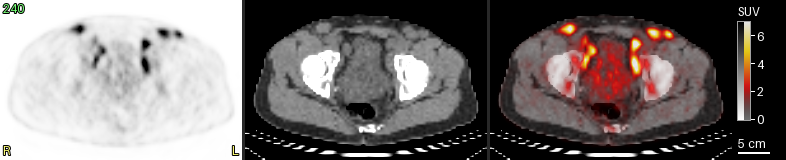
Axial 18F-FDG PET/CT slices; each shows PET in inverted grey, CT and fused PET/CT.
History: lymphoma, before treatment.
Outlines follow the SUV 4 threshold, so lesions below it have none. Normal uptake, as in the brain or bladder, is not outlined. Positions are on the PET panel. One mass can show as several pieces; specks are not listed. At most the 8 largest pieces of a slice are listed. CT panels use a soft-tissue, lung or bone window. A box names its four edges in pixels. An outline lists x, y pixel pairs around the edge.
Slice 240, pelvis: tumour on the right, box left=71, top=25, right=84, bottom=33, SUVmax 8.6; on the right, box left=92, top=46, right=104, bottom=69, SUVmax 7.1; on the left, outline [143, 55, 140, 63, 143, 65, 143, 71, 149, 75, 150, 64], SUVmax 10.3; on the left, box left=143, top=41, right=150, bottom=51, SUVmax 9.2; on the left, box left=158, top=30, right=168, bottom=38, SUVmax 7.8; on the left, box left=176, top=31, right=181, bottom=38, SUVmax 7.3.
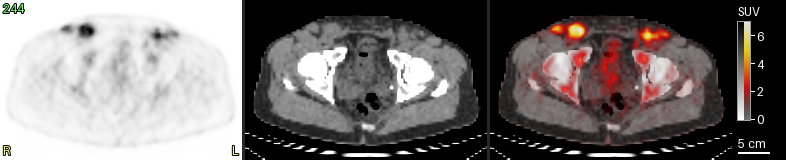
Slice 244, pelvis: tumour in the groin or lower iliac region, on the right, box left=79, top=25, right=94, bottom=36, SUVmax 7.8; in the groin or lower iliac region, on the left, box left=153, top=31, right=165, bottom=38, SUVmax 6.3.
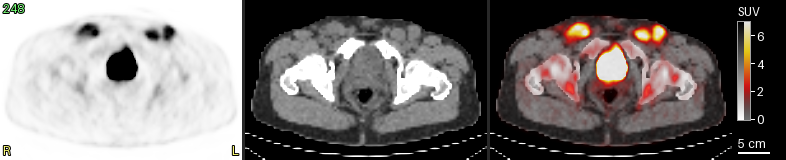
Slice 248, pelvis: tumour in the groin or lower iliac region, on the right, box left=79, top=23, right=99, bottom=38, SUVmax 9.2; in the groin or lower iliac region, on the left, box left=145, top=30, right=160, bottom=41, SUVmax 7.7; in the groin or lower iliac region, on the left, box left=163, top=25, right=176, bottom=41, SUVmax 8.0.
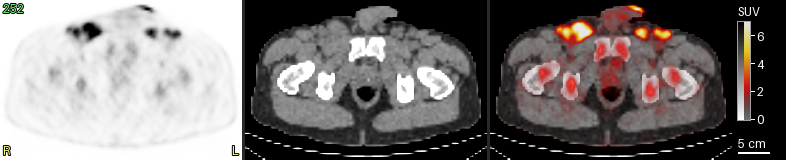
Slice 252, pelvis: tumour in the groin or lower iliac region, on the right, outline [84, 23, 80, 30, 68, 29, 78, 39, 81, 33, 85, 33, 88, 42, 103, 32, 94, 23], SUVmax 10.1; in the groin or lower iliac region, on the left, box left=145, top=28, right=155, bottom=38, SUVmax 7.3; in the groin or lower iliac region, on the left, box left=166, top=30, right=181, bottom=38, SUVmax 6.3.
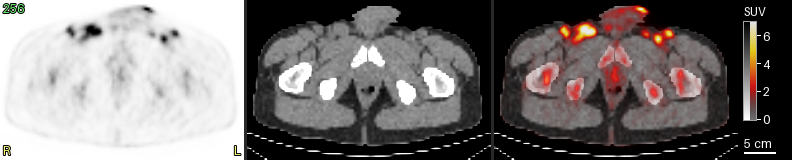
Slice 256, pelvis: tumour in the groin or lower iliac region, on the right, box left=66, top=28, right=74, bottom=36, SUVmax 6.2; in the groin or lower iliac region, on the right, box left=84, top=25, right=102, bottom=40, SUVmax 8.6; in the groin or lower iliac region, on the left, box left=160, top=36, right=168, bottom=43, SUVmax 7.5; in the groin or lower iliac region, on the left, box left=173, top=30, right=178, bottom=36, SUVmax 6.1.
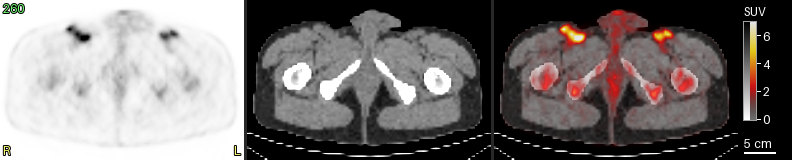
Slice 260, pelvis: tumour in the groin or lower iliac region, on the right, outline [73, 25, 66, 29, 76, 37, 77, 41, 86, 43, 91, 38, 88, 33, 80, 33], SUVmax 8.5; in the groin or lower iliac region, on the left, box left=160, top=31, right=178, bottom=41, SUVmax 6.2.
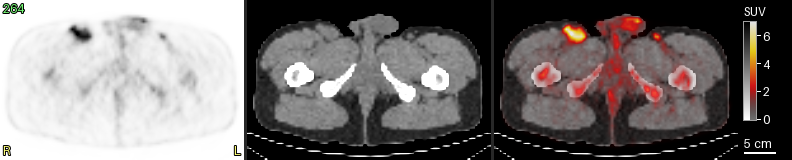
Slice 264, pelvis: tumour in the groin or lower iliac region, on the right, outline [75, 25, 71, 32, 80, 41, 88, 41, 91, 38, 88, 30, 77, 30], SUVmax 8.2.
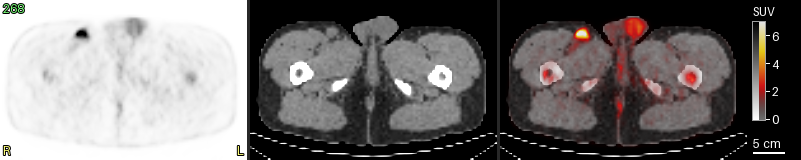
Slice 268, thighs: tumour in the groin or lower iliac region, on the right, box left=76, top=30, right=89, bottom=38, SUVmax 8.6.
These slices show tumour from the pelvis to the thighs, mostly in the groin or lower iliac region, on both sides; the highest SUV on them is 10.3.
Histology: follicular lymphoma.